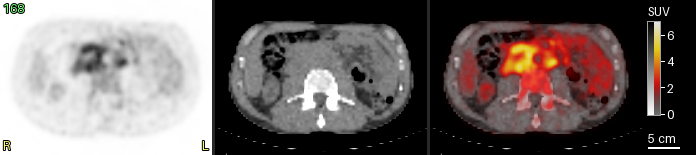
PET/CT with FDG, axial slices, top to bottom.
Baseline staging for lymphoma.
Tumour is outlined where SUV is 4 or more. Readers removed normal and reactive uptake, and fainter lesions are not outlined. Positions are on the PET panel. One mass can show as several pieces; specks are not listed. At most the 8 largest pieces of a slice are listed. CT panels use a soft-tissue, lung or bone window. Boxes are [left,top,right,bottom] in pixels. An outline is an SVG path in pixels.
Slice 168, abdomen:
- On the right, outline M85 45L82 48V54L94 53L95 56L89 62L78 60L75 70H86L90 73L104 68L102 54L107 48L99 45Z, SUVmax 6.0
- On the left, box [117,57,127,68], SUVmax 5.6
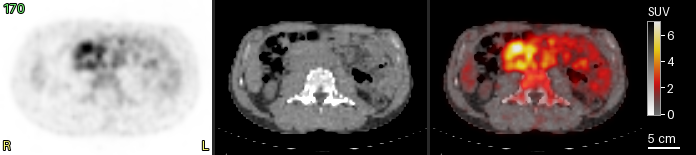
Slice 170, abdomen:
- On the right, outline M84 42L77 48L75 60H82L86 55L94 53L97 61L88 60L83 65L80 63L77 67L94 70L102 62V54L105 48L102 45Z, SUVmax 7.3
- On the left, box [112,62,117,67], SUVmax 4.1
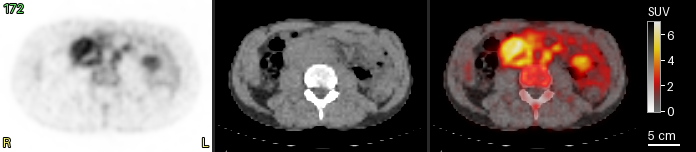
Slice 172, abdomen:
- On the right, outline M84 38H90L102 46V62L98 64H84L82 62H76L72 56V46Z, SUVmax 6.7
- Near the midline, box [97,37,102,40], SUVmax 4.2
- On the left, box [112,52,120,62], SUVmax 4.9
- On the left, box [145,57,157,67], SUVmax 5.0
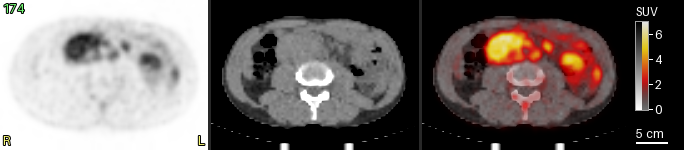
Slice 174, abdomen:
- On the right, outline M81 32L79 35L71 37L65 46V54L71 60L84 58L89 50L98 52L102 45L108 44H109L100 38V35Z, SUVmax 6.5
- On the left, box [140,55,160,68], SUVmax 5.6
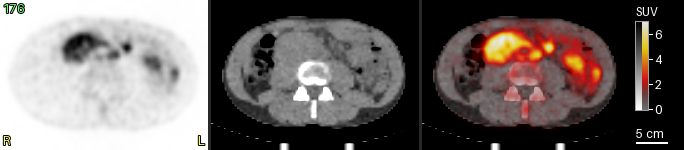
Slice 176, abdomen:
- On the right, outline M79 32L63 45L66 60H82L84 55L95 50L99 45L109 44V43L99 40L89 32Z, SUVmax 7.1
- On the left, box [108,50,118,58], SUVmax 5.2
- On the left, box [145,57,160,70], SUVmax 5.1
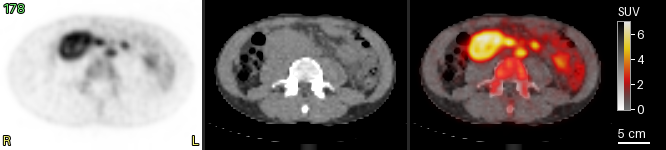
Slice 178, abdomen:
- On the right, outline M71 32L62 38L60 43V55L65 60L79 58L91 45L106 44L104 40L93 37L89 32Z, SUVmax 6.9
- On the left, box [107,50,115,57], SUVmax 5.5
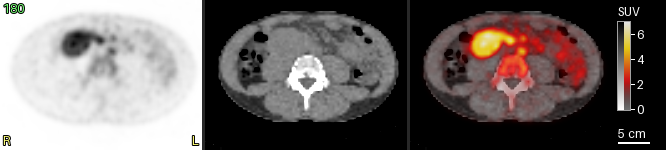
Slice 180, abdomen:
- On the right, outline M75 30L73 33H68L62 41L65 55H79L90 47L91 40L101 45L105 42V38L95 33Z, SUVmax 6.8
- On the left, box [110,48,115,53], SUVmax 4.8
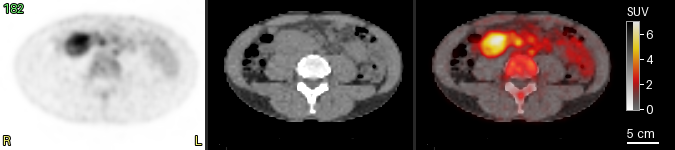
Slice 182, abdomen:
- On the right, outline M75 33L67 41L70 55H80L90 47L89 35Z, SUVmax 7.0
- Near the midline, box [100,40,105,45], SUVmax 4.7
These slices show tumour at the level of the abdomen, on both sides; the highest SUV on them is 7.3.
Tissue diagnosis: follicular lymphoma.